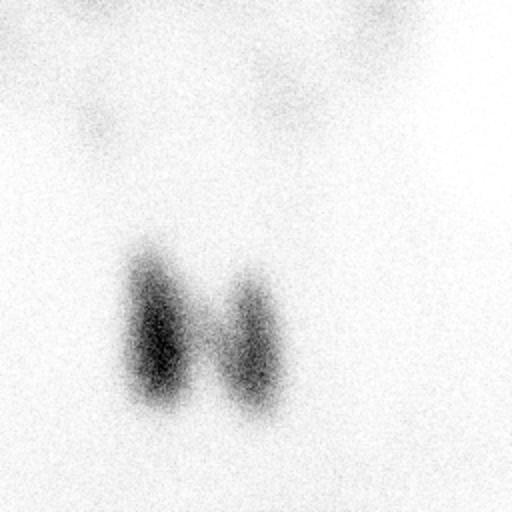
Anterior.
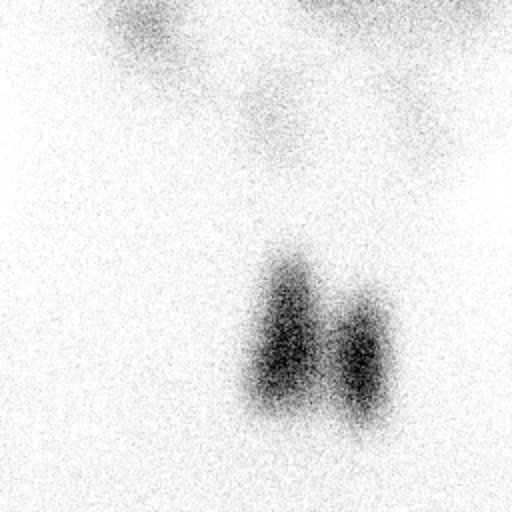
RAO.
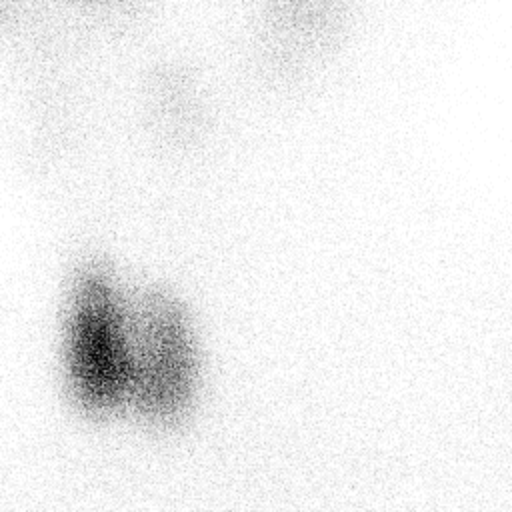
LAO.
Thyroid scan on a gamma camera (technetium-99m pertechnetate).
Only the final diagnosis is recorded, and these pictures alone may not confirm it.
The study was read as follows: diffuse goiter.